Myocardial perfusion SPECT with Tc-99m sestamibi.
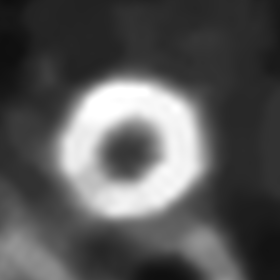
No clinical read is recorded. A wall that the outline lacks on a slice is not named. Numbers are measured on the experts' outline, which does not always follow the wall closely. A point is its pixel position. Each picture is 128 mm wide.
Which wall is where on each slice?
Short axis, apical third.
Anterior wall at (x: 128, y: 99), lateral wall at (x: 182, y: 147), inferior wall at (x: 128, y: 201) and septum at (x: 76, y: 147).
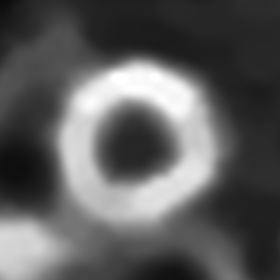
Short axis, mid-ventricle.
Anterior wall at (x: 137, y: 80), lateral wall at (x: 197, y: 141), inferior wall at (x: 137, y: 204) and septum at (x: 76, y: 140).
Mean counts as a share of the ventricle's peak: anterior wall 88%, lateral wall 78%, inferior wall 77% and septum 77%.
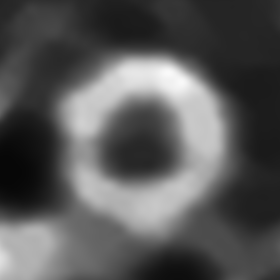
Basal short-axis slice.
Anterior wall at (x: 149, y: 73), lateral wall at (x: 206, y: 140), inferior wall at (x: 149, y: 208) and septum at (x: 83, y: 137).
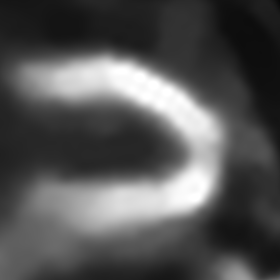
Vertical long axis.
Anterior wall at (x: 132, y: 80), apex at (x: 201, y: 134) and inferior wall at (x: 132, y: 203).
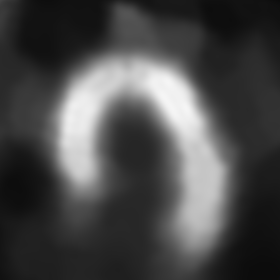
Horizontal long-axis slice.
Apex at (x: 127, y: 77), lateral wall at (x: 197, y: 147) and septum at (x: 75, y: 147).